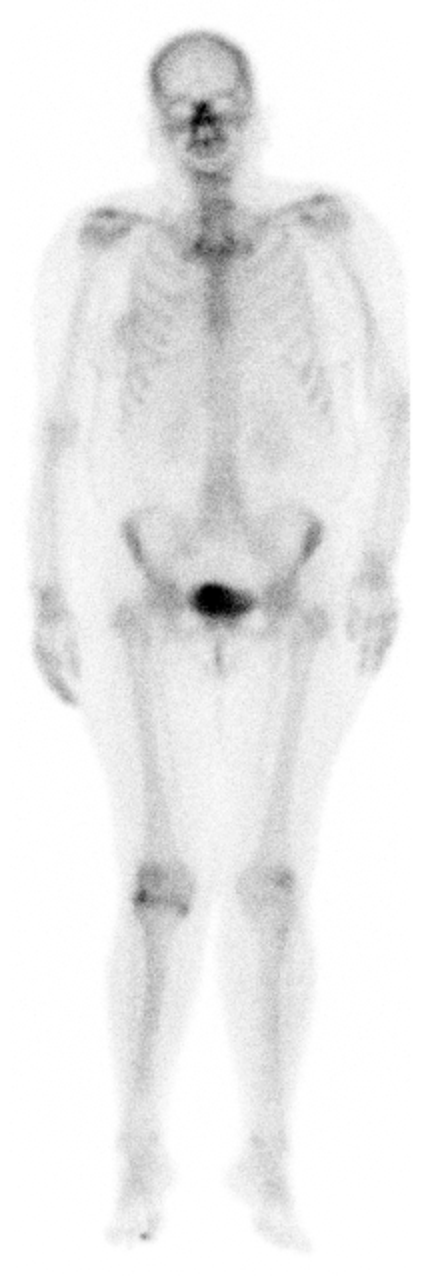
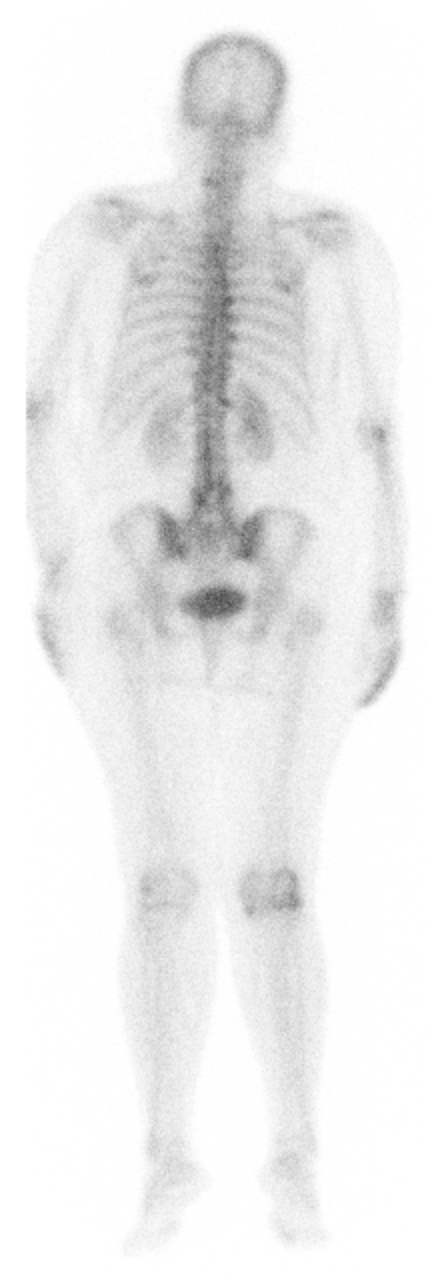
Planar whole-body bone scan, 99mTc-MDP.
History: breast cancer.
Anterior and posterior views.
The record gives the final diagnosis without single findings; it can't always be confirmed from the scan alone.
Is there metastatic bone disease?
No bone metastases.